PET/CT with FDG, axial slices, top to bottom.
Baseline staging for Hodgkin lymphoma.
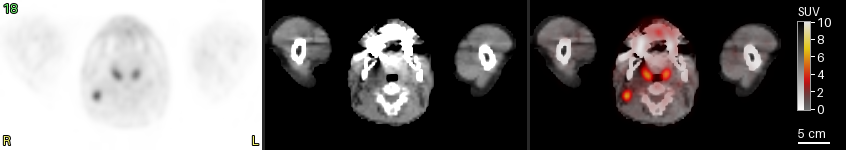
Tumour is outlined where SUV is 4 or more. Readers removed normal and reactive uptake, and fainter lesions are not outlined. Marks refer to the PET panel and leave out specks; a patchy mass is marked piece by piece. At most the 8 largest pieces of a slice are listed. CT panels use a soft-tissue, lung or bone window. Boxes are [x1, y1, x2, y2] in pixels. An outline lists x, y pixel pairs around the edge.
{"slice": 18, "level": "neck", "tumour": [{"place": "on the right", "box": [92, 92, 100, 100], "suv_max": 6.3}]}
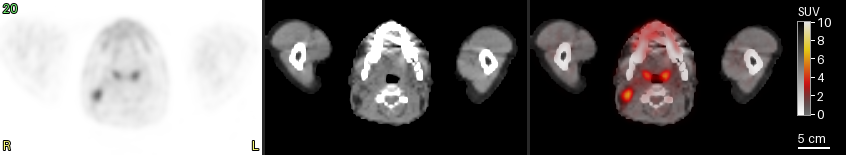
{"slice": 20, "level": "neck", "tumour": [{"place": "on the right", "box": [92, 90, 102, 100], "suv_max": 6.0}]}
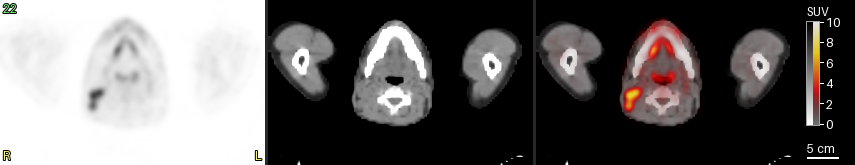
{"slice": 22, "level": "neck", "tumour": [{"place": "on the right", "box": [90, 90, 105, 110], "suv_max": 7.8}]}
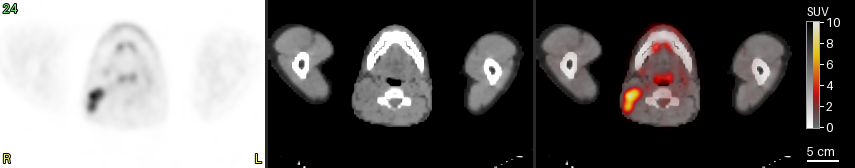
{"slice": 24, "level": "neck", "tumour": [{"place": "on the right", "outline": [98, 88, 88, 95, 90, 101, 87, 109, 92, 113, 98, 107, 98, 101, 105, 95, 102, 88], "suv_max": 9.2}]}
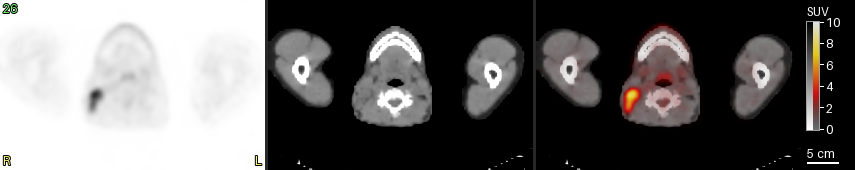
{"slice": 26, "level": "neck", "tumour": [{"place": "on the right", "box": [90, 90, 103, 110], "suv_max": 8.3}]}
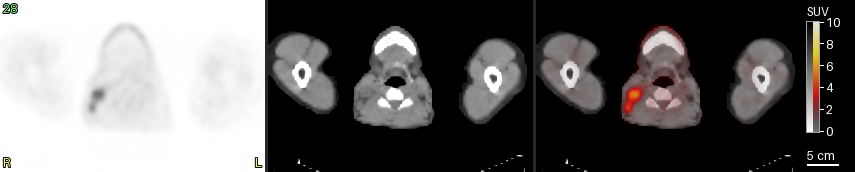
{"slice": 28, "level": "neck", "tumour": [{"place": "on the right", "box": [92, 90, 103, 100], "suv_max": 5.5}]}
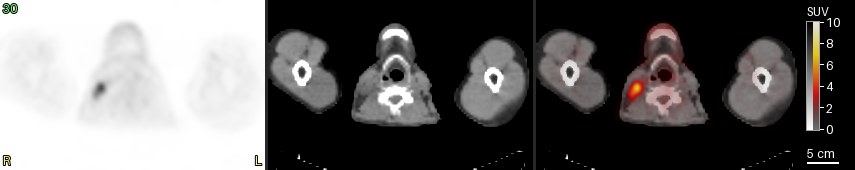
{"slice": 30, "level": "neck", "tumour": [{"place": "on the right", "box": [95, 82, 105, 97], "suv_max": 7.3}]}
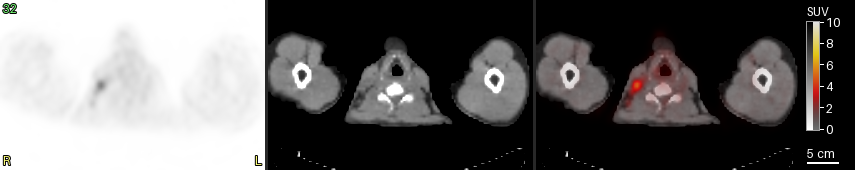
{"slice": 32, "level": "neck", "tumour": [{"place": "on the right", "box": [97, 82, 103, 88], "suv_max": 5.0}]}
On these slices: tumour at the level of the neck, on the right, SUVmax 9.2.